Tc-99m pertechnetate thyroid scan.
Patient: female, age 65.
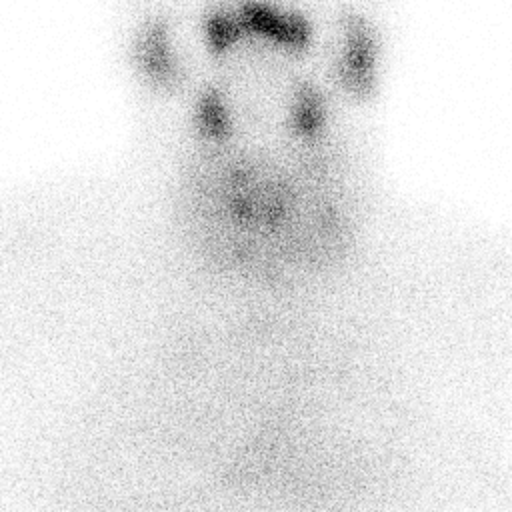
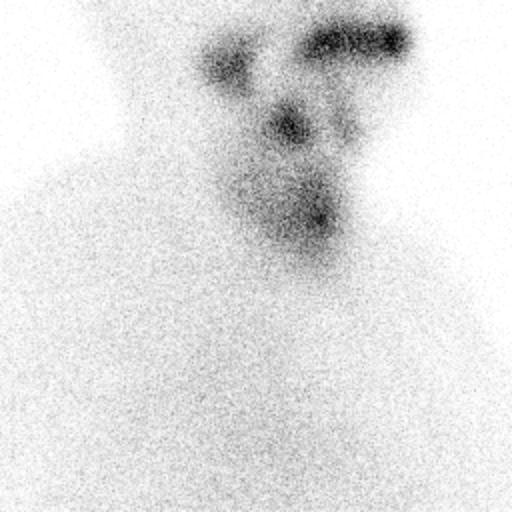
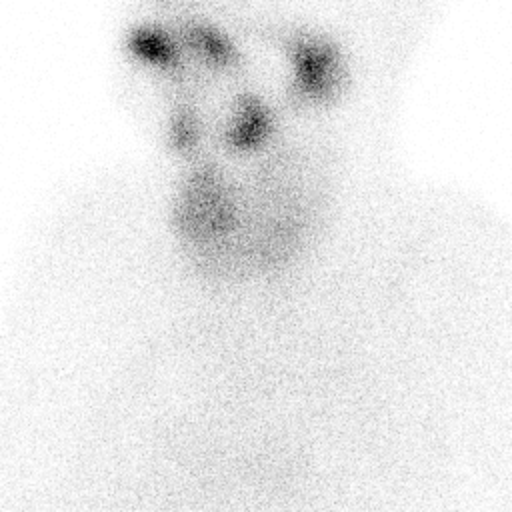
Anterior, right anterior oblique and left anterior oblique views.
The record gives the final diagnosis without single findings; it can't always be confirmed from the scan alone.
Impression: multinodular goiter.